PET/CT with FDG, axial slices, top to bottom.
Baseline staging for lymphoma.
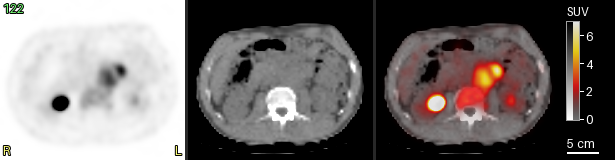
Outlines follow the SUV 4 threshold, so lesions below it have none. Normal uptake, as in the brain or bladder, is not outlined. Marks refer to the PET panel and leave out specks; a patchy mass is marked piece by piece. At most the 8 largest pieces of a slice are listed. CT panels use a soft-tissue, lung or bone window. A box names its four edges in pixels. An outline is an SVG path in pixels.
Slice 122, abdomen:
- On the left, box left=102, top=70, right=115, bottom=87, SUVmax 5.4
- On the left, box left=115, top=65, right=125, bottom=77, SUVmax 6.8
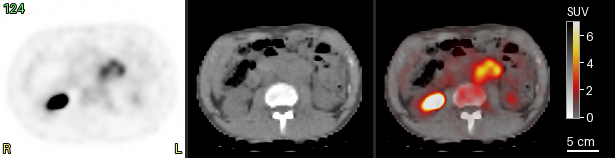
Slice 124, abdomen: tumour on the left, outline M113 60L100 71L103 78L114 68L117 69L118 75L125 72L122 65Z, SUVmax 5.5.
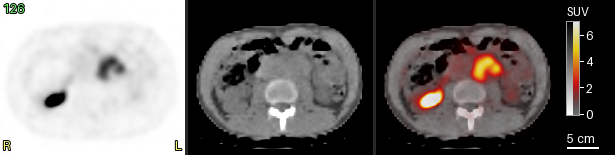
Slice 126, abdomen: tumour on the left, outline M109 57L100 63L101 79L108 76V71L113 66L119 74L123 71V66L118 64L114 57Z, SUVmax 5.9.
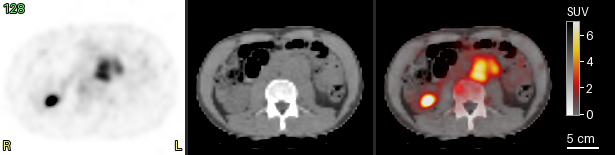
Slice 128, abdomen:
- On the left, box left=95, top=60, right=110, bottom=80, SUVmax 6.7
- On the left, box left=115, top=63, right=122, bottom=72, SUVmax 4.9
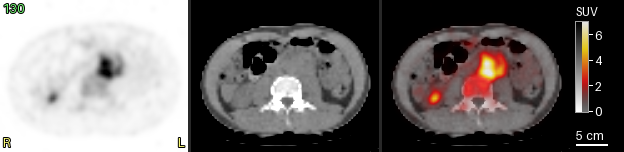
Slice 130, abdomen: tumour on the left, box left=98, top=57, right=120, bottom=80, SUVmax 7.5.
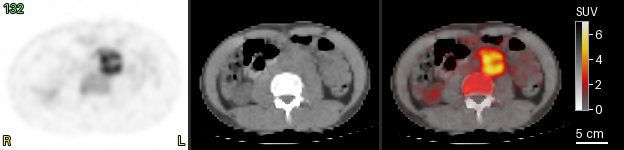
Slice 132, abdomen: tumour on the left, box left=100, top=52, right=120, bottom=75, SUVmax 6.0.
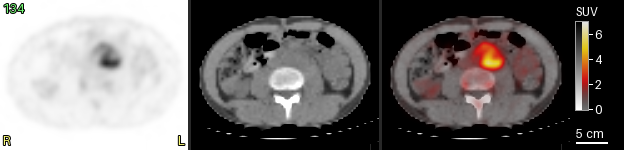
Slice 134, abdomen: tumour on the left, box left=100, top=55, right=118, bottom=68, SUVmax 6.0.
These slices show tumour at the level of the abdomen, on the left; the highest SUV on them is 7.5.
Tissue diagnosis: Hodgkin lymphoma.